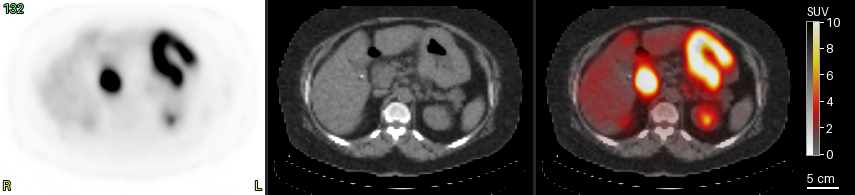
PET/CT with FDG, axial slices, top to bottom.
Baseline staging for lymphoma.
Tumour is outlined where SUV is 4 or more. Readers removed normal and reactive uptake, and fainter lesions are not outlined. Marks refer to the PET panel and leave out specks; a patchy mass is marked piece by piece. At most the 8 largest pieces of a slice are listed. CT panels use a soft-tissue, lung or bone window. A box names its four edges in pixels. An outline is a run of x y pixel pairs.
Slice 132, abdomen: tumour on the right, outline 105 63 100 68 97 84 106 95 114 98 123 89 123 79 114 65, SUVmax 22.0; on the left, outline 158 30 150 41 152 71 173 90 182 90 185 84 183 69 194 68 198 64 198 56 174 32, SUVmax 16.3.
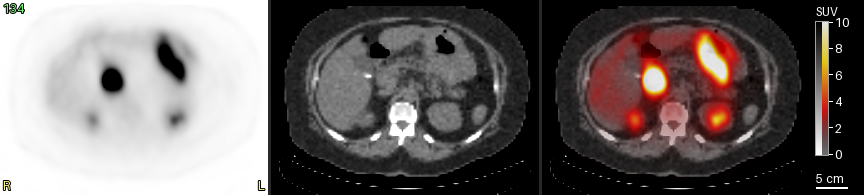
Slice 134, abdomen: tumour on the right, outline 106 62 100 73 100 87 106 95 114 98 125 90 125 75 117 65, SUVmax 23.0; on the left, outline 162 32 155 38 153 45 155 59 160 69 176 85 185 85 188 79 188 66 183 56 175 48 170 35, SUVmax 19.0.
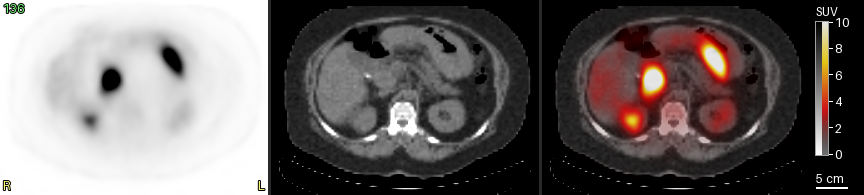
Slice 136, abdomen: tumour on the right, outline 106 65 100 73 100 94 104 98 109 98 123 87 123 73 115 65, SUVmax 22.1; on the left, outline 163 40 158 45 158 55 163 65 182 80 185 77 185 60 175 45, SUVmax 15.4.
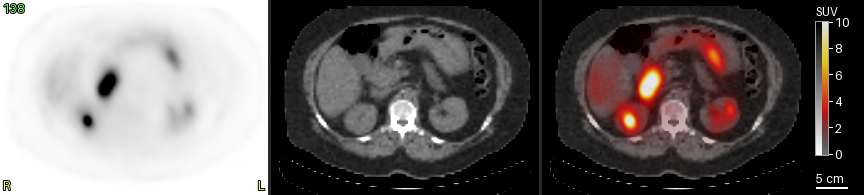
Slice 138, abdomen: tumour on the right, outline 109 67 100 76 95 86 95 92 101 100 110 100 115 89 120 85 118 71 114 67, SUVmax 16.5; on the left, outline 168 48 165 53 168 60 178 67 178 56 175 50, SUVmax 5.9.
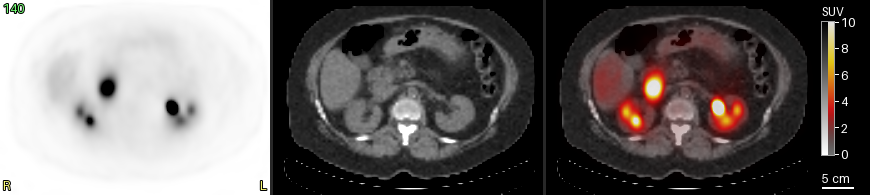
Slice 140, abdomen: tumour on the right, outline 106 75 100 78 97 91 103 100 112 100 118 91 118 81 114 75, SUVmax 16.8.
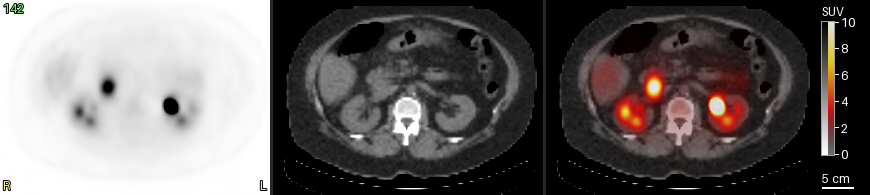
Slice 142, abdomen: tumour on the right, box left=100, top=75, right=117, bottom=98, SUVmax 13.6.
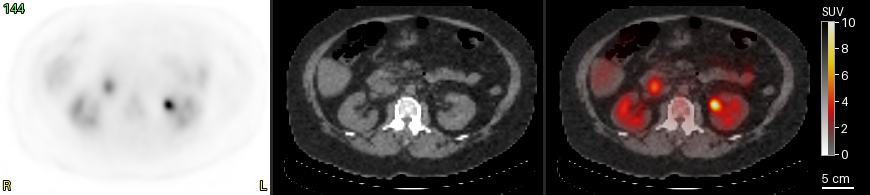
Slice 144, abdomen: tumour on the right, box left=105, top=82, right=113, bottom=92, SUVmax 5.1.
On these slices: tumour at the level of the abdomen, on both sides, SUVmax 23.0.
Tissue diagnosis: diffuse large B-cell lymphoma.